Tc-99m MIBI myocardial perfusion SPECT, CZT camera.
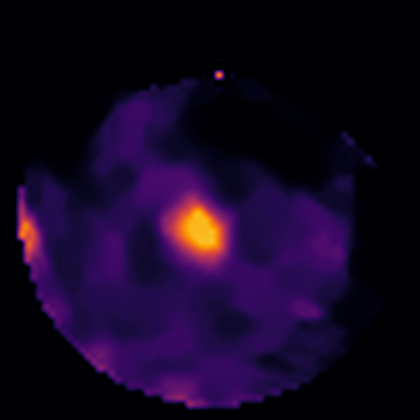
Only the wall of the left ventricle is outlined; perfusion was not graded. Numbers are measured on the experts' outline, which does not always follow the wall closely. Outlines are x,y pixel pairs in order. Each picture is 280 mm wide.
The front of the chest is at the top and the patient's left on the right.
Transaxial slice 1 of 7, from the top down, 12 mm apart.
Wall outline [189,198,203,200,227,225,227,253,212,263,183,251,168,236,168,219].
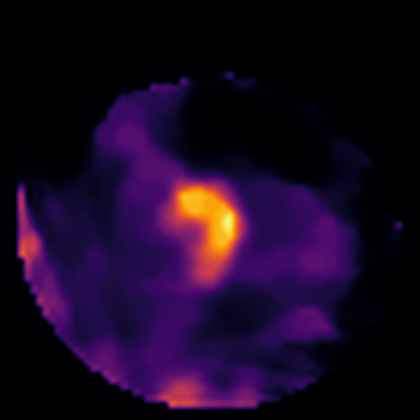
Slice 2.
Wall outline [183,180,218,180,231,192,245,219,245,236,239,248,212,281,198,277,198,255,192,248,196,235,188,227,172,227,168,223,174,189].
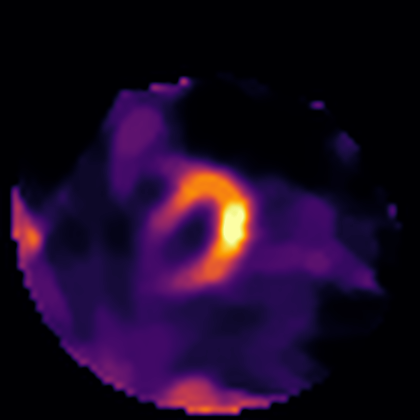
Slice 3.
Wall outline [189,168,218,168,230,174,251,201,251,242,243,257,218,281,196,281,192,277,192,267,210,248,210,237,216,230,209,206,201,203,182,215,168,211,168,201].
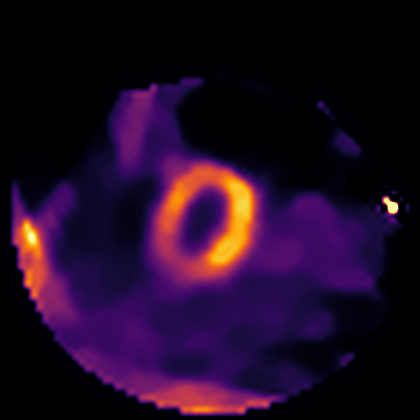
Slice 4.
Wall outline [195,162,230,168,257,189,257,224,251,231,251,248,224,275,189,275,182,268,186,260,202,251,228,212,228,201,218,191,201,191,187,204,185,218,173,237,171,256,164,256,156,242,156,213,168,194,168,183].
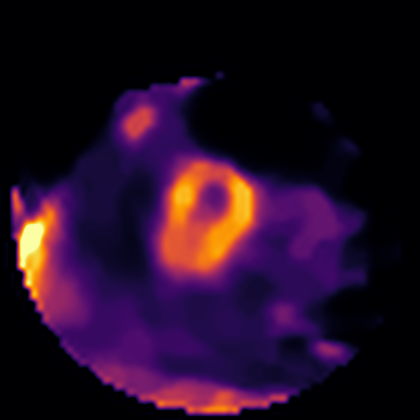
Slice 5.
Wall outline [189,162,218,162,245,176,257,189,257,224,212,275,189,275,182,269,171,269,162,260,168,189].
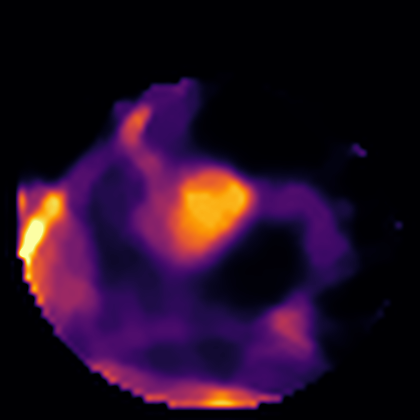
Slice 6.
Wall outline [195,168,224,168,236,174,255,192,257,200,249,215,215,249,200,257,183,257,168,242,168,201,181,176].
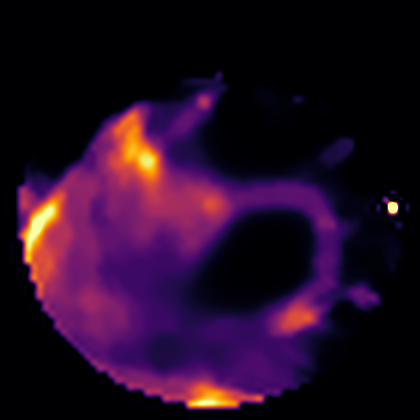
Slice 7.
Wall outline [196,186,214,188,225,198,227,212,221,219,208,221,201,210,193,207,192,190].
Volume of the experts' 3D outline of the wall: 189 mL.